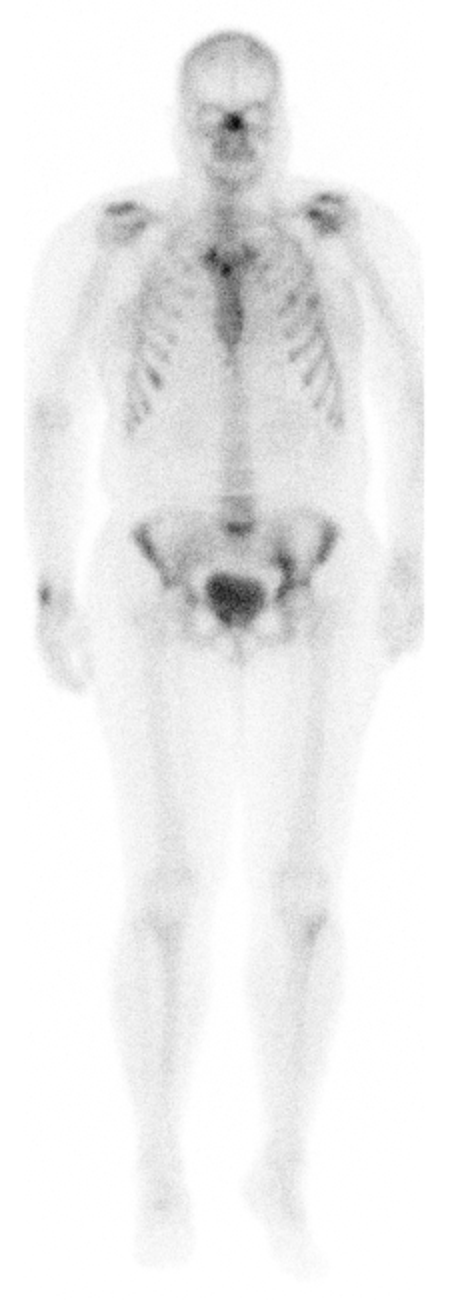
Anterior view.
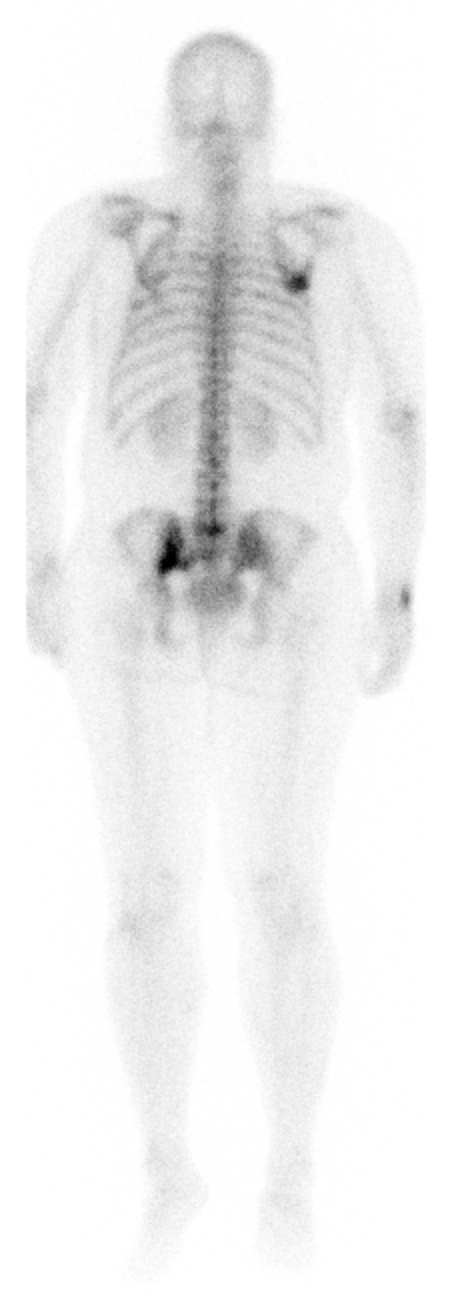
Posterior view.
Planar whole-body bone scan, 99mTc-MDP.
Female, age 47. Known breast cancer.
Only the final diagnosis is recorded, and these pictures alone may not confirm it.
{"views": ["anterior", "posterior"], "diagnosis": "bone metastases"}